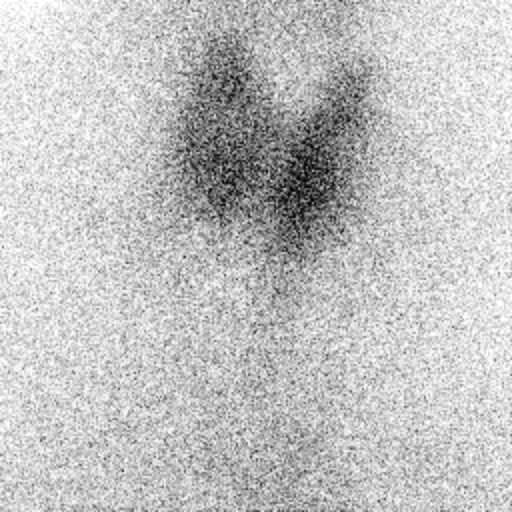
Anterior.
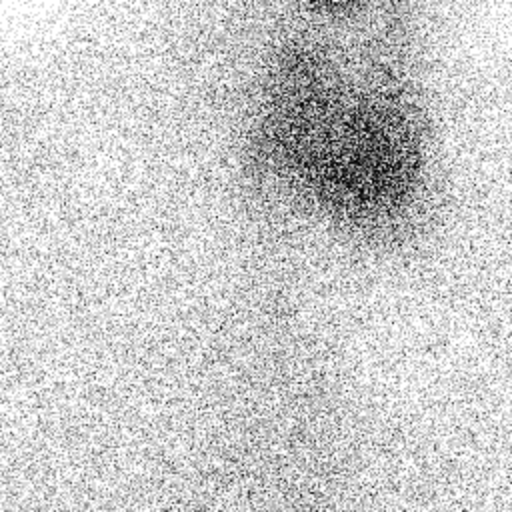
RAO.
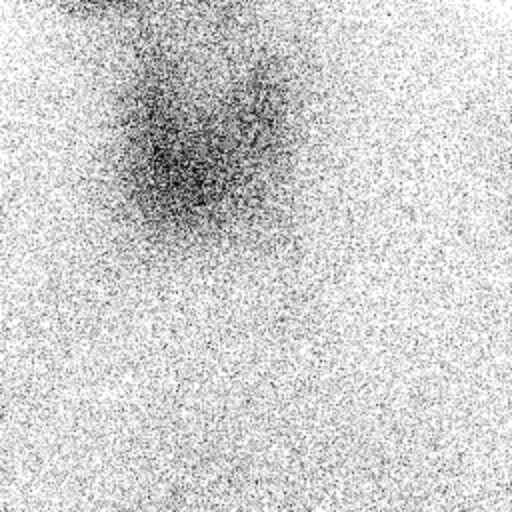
LAO.
Thyroid scan on a gamma camera (technetium-99m pertechnetate).
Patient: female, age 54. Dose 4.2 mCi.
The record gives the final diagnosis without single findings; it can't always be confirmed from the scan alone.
Diagnosis: multinodular goiter